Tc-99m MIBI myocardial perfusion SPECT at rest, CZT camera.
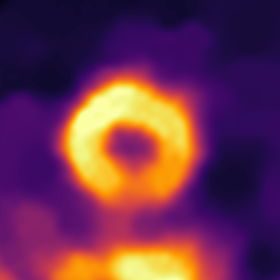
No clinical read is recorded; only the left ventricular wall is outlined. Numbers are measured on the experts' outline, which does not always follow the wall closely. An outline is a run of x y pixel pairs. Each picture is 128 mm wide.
On short-axis slices the anterior wall is at the top and the septum on the left; the apex points right on the vertical and up on the horizontal long axis.
Short axis, apical third.
Wall outline 120 72 140 74 156 84 168 85 192 102 202 147 193 176 181 194 164 206 136 216 115 207 98 206 75 185 58 147 58 132 72 107 91 87; cavity 125 138 142 139 145 152 137 156 123 152.
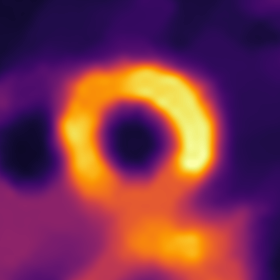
Mid-ventricular short-axis slice.
Wall outline 142 57 156 58 206 85 210 104 221 115 216 167 201 181 183 214 169 214 155 223 98 223 82 211 65 184 57 108 66 85 80 75 99 65 134 62; cavity 126 106 152 110 169 134 168 151 144 179 122 177 103 148 104 119.
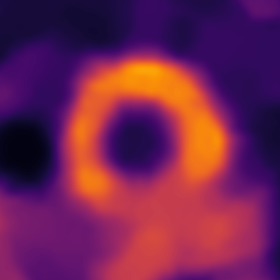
Basal short-axis slice.
Wall outline 129 54 155 54 194 73 220 109 233 140 226 172 204 178 178 201 173 211 155 221 120 221 99 205 82 202 67 188 63 142 78 103 77 86 100 64 118 62; cavity 121 107 160 107 170 123 175 144 171 162 161 176 145 186 130 185 117 176 103 155 105 126.
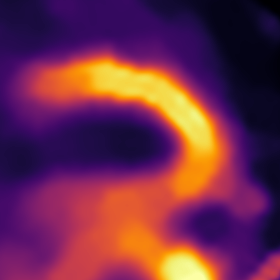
Vertical long axis.
Wall outline 100 51 137 63 155 62 171 70 222 122 231 176 202 202 187 205 173 216 113 226 97 220 70 222 39 207 58 182 86 187 154 176 179 150 178 141 145 107 128 108 108 102 64 108 57 103 42 103 35 97 31 81 37 71 64 66 74 56.
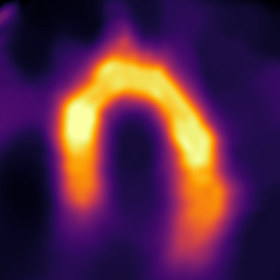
Horizontal long-axis slice.
Wall outline 121 38 127 38 140 52 164 58 216 124 222 173 233 189 232 204 224 215 223 225 200 254 178 257 173 251 177 202 167 133 144 103 126 101 105 118 99 165 104 182 101 198 80 214 65 199 62 168 57 159 61 115 58 100 85 77 92 60.
Outlined in 3D, the left ventricular wall measures 250 mL.